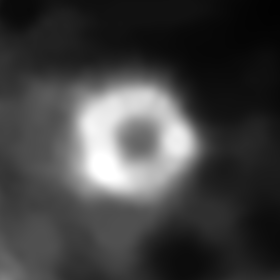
Myocardial perfusion SPECT with Tc-99m sestamibi.
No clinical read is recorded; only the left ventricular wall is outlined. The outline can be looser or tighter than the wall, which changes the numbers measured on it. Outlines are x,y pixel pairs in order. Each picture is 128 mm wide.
On short-axis slices the anterior wall is at the top and the septum on the left; the apex points right on the vertical and up on the horizontal long axis.
Apical short-axis slice.
Wall outline [119,78,158,82,174,90,186,120,202,139,198,161,156,202,114,203,96,193,80,192,65,170,65,150,70,142,65,115,77,94,86,87].
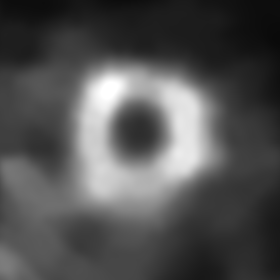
Short axis, mid-ventricle.
Wall outline [110,60,182,69,199,80,222,139,220,162,213,172,184,194,171,197,152,214,96,212,78,200,71,182,73,155,67,131,73,90,83,74]; cavity [133,107,153,109,161,124,159,142,144,160,127,157,118,143,118,122].
Mean counts as a share of the ventricle's peak: anterior wall 62%, lateral wall 70%, inferior wall 62% and septum 66%.
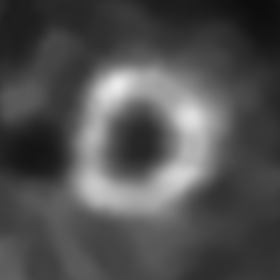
Short axis, basal third.
Wall outline [111,60,138,60,166,70,188,71,196,81,209,85,231,123,208,175,172,216,95,216,78,203,70,187,79,155,75,134,85,110,83,96,96,74]; cavity [134,104,149,106,162,122,168,132,167,153,144,176,116,177,110,171,106,149,116,120].
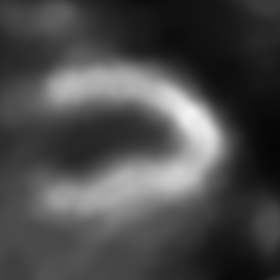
Vertical long-axis slice.
Wall outline [88,60,144,64,189,88,222,119,227,130,224,153,205,186,164,207,147,206,123,218,78,218,52,212,43,205,41,195,50,186,70,187,123,160,166,158,173,152,169,126,139,107,82,102,53,114,41,106,39,97,48,81].
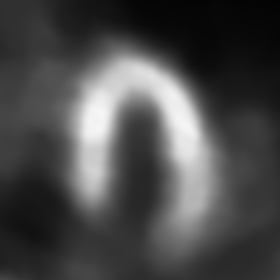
Horizontal long-axis slice.
Wall outline [110,45,126,46,179,73,200,101,200,116,222,149,225,189,216,201,215,211,188,236,166,224,170,187,164,174,166,166,160,152,157,121,150,110,134,109,121,121,113,186,101,200,92,206,85,205,69,181,68,169,73,158,64,124,71,111,69,101,75,76].
Volume of the experts' 3D outline of the wall: 225 mL.